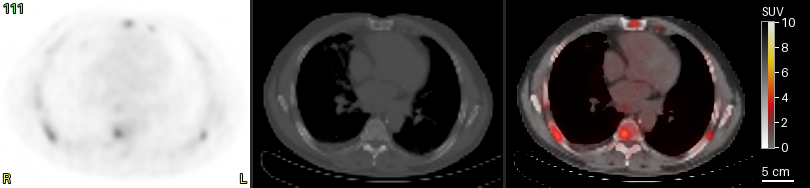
FDG PET/CT cross-sections from the top down: PET, CT and both together.
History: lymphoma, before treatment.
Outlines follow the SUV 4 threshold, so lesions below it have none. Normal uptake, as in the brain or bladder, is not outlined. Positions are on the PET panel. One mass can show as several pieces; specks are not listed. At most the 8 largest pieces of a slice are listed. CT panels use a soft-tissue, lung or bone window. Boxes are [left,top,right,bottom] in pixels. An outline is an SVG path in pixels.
Slice 111, chest: tumour in bone, on the right, box [50,133,53,138], SUVmax 4.4.
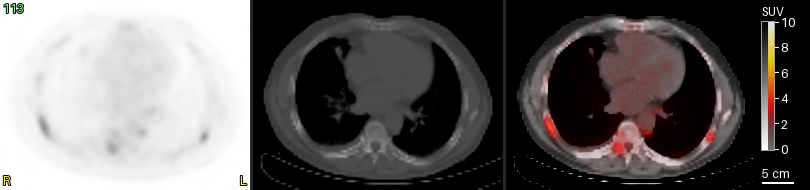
Slice 113, chest: tumour in bone, on the right, box [42,123,47,130], SUVmax 4.4.
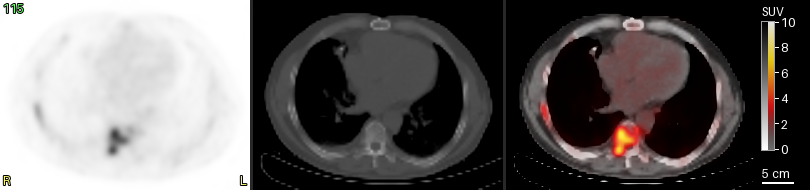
Slice 115, chest: tumour in bone, on the right, outline M114 126L110 131V146L106 149L111 156L129 141Z, SUVmax 7.5.
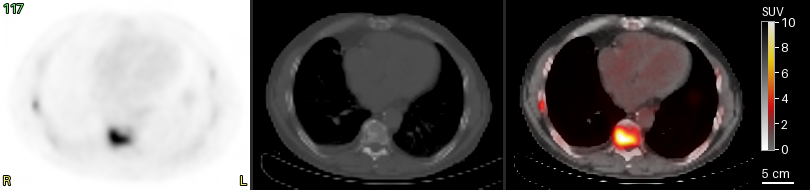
Slice 117, chest: tumour in bone, near the midline, box [107,127,133,148], SUVmax 10.7.
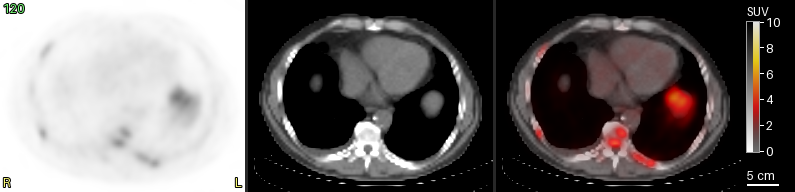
Slice 120, diaphragm: tumour in the spleen, box [172,90,190,107], SUVmax 5.2.
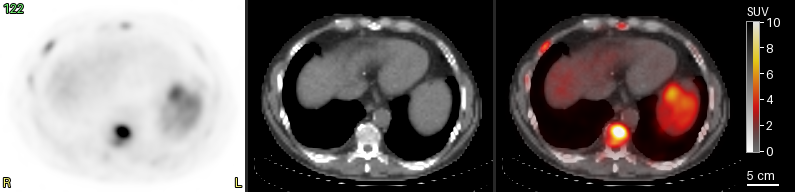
Slice 122, diaphragm:
- In bone, on the right, box [47,43,53,50], SUVmax 4.8
- In bone, near the midline, box [112,125,133,147], SUVmax 14.7
- In the spleen, outline M175 85L167 96L168 100L177 106L180 112H197L198 101L182 87Z, SUVmax 6.6
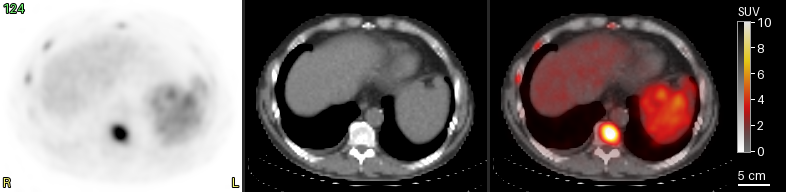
Slice 124, diaphragm:
- In bone, near the midline, box [110,125,130,142], SUVmax 12.9
- In the spleen, box [167,90,177,100], SUVmax 5.2
- In the spleen, outline M185 95L175 107V113L167 118L168 122L186 125L190 121L187 114L195 109V98L192 95Z, SUVmax 5.5
These slices show tumour from the chest to the diaphragm, in bone and the spleen, on both sides; the highest SUV on them is 14.7.
Tissue diagnosis: diffuse large B-cell lymphoma.